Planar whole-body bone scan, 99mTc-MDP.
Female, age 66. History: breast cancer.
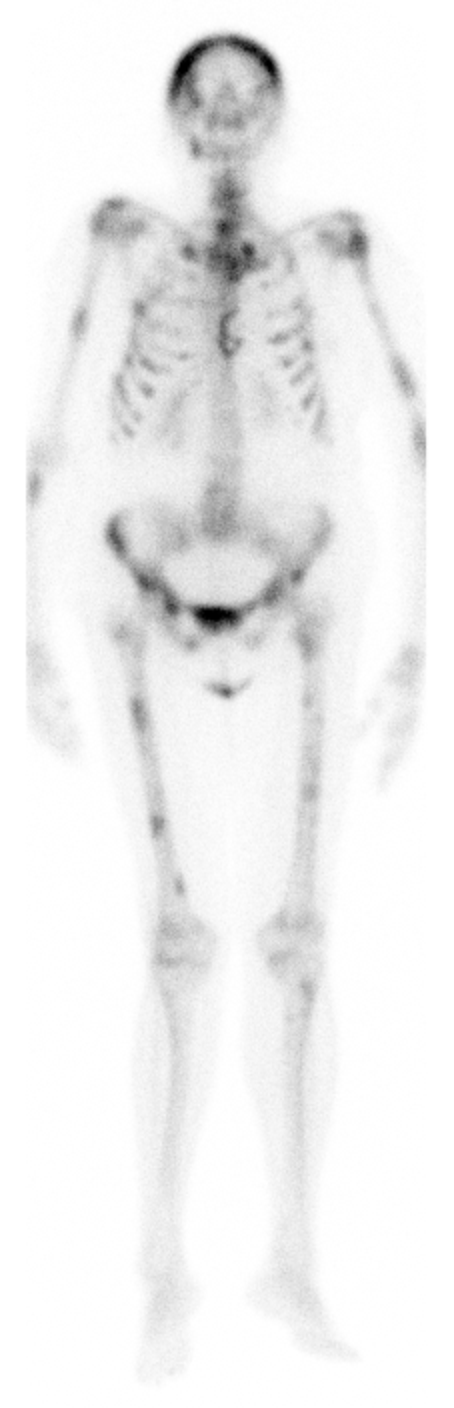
Anterior.
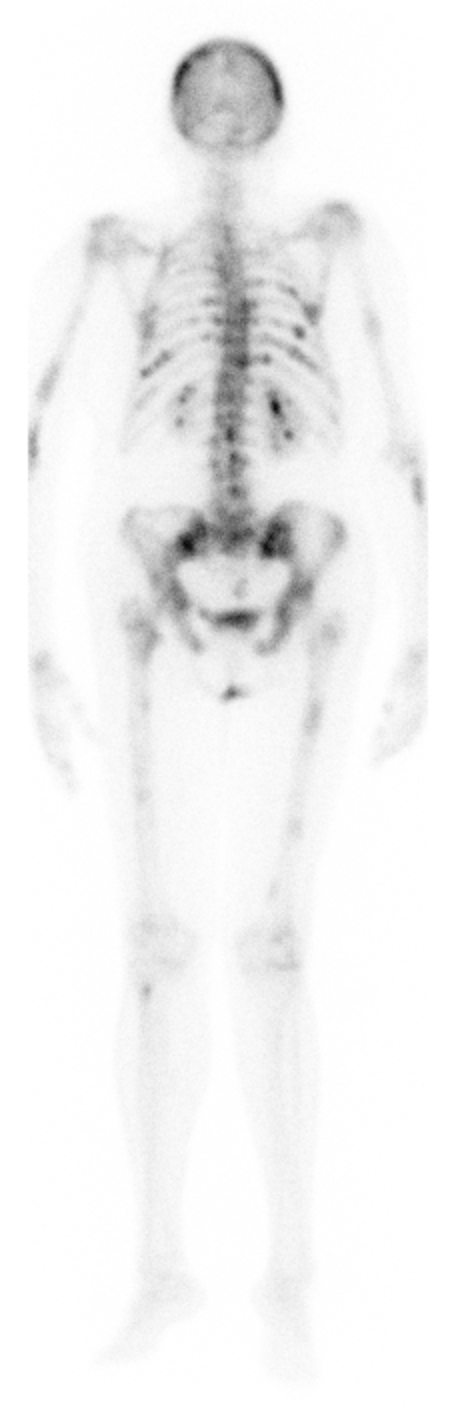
Posterior.
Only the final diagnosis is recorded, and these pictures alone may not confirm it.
Final read: bone metastases.